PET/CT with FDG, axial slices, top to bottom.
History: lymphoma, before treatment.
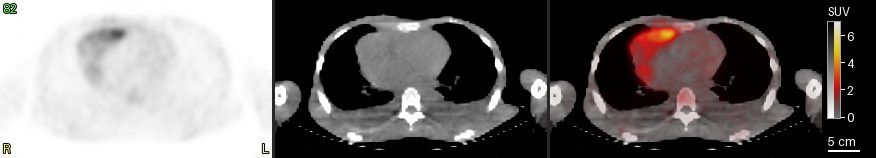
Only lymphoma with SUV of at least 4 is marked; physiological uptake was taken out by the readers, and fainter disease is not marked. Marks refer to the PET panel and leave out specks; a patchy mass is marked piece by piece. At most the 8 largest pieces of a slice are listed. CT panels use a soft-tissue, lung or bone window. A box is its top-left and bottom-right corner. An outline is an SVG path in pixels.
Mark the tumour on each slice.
Slice 82, chest: tumour on the right, box (112, 30), (122, 38), SUVmax 4.9.
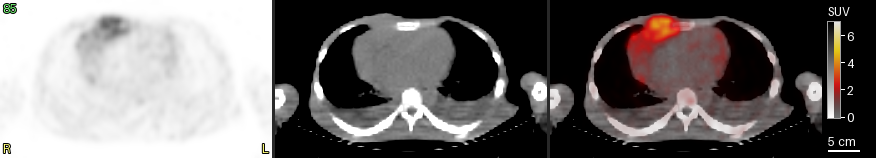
Slice 85, chest: tumour on the right, box (102, 23), (110, 28), SUVmax 4.2; on the right, box (110, 20), (120, 23), SUVmax 4.3.
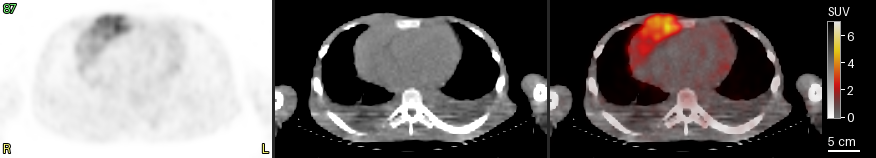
Slice 87, chest: tumour on the right, box (105, 18), (110, 25), SUVmax 4.3; on the right, box (112, 18), (122, 33), SUVmax 5.1.
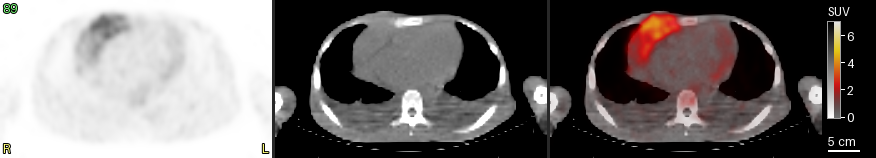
Slice 89, diaphragm: tumour on the right, box (95, 20), (110, 28), SUVmax 4.1.
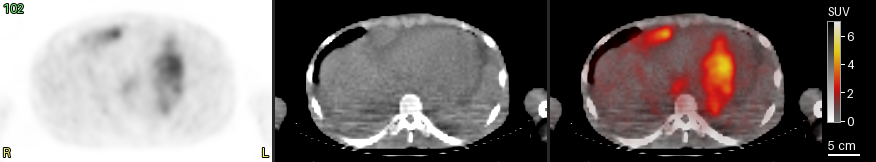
Slice 102, abdomen: tumour on the left, box (167, 55), (180, 77), SUVmax 5.0.
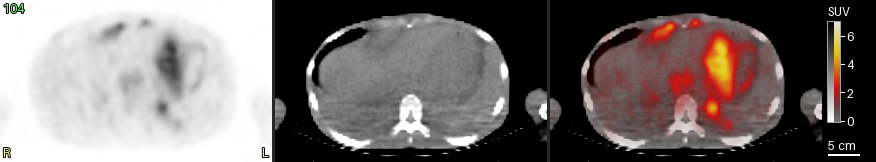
Slice 104, abdomen: tumour on the left, outline M168 42L165 45L167 53L156 63L170 79V82H177L180 79V63L177 61V48L174 42Z, SUVmax 5.4.
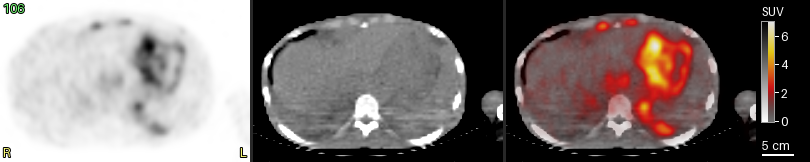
Slice 106, abdomen: tumour on the left, outline M144 37L137 51L142 79L151 85H159L160 80L155 76L148 62L155 57V40Z, SUVmax 7.1.
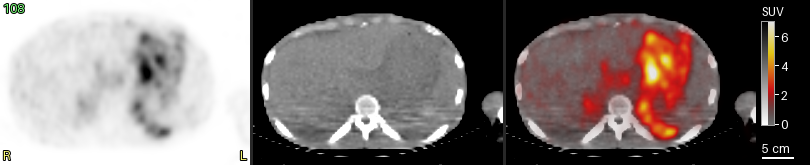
Slice 108, abdomen: tumour on the left, box (138, 55), (155, 85), SUVmax 7.7; on the left, box (142, 35), (150, 43), SUVmax 4.9; on the left, box (155, 53), (165, 70), SUVmax 6.3.
On these slices: tumour from the chest to the abdomen, on both sides, SUVmax 7.7.
Tissue diagnosis: Hodgkin lymphoma.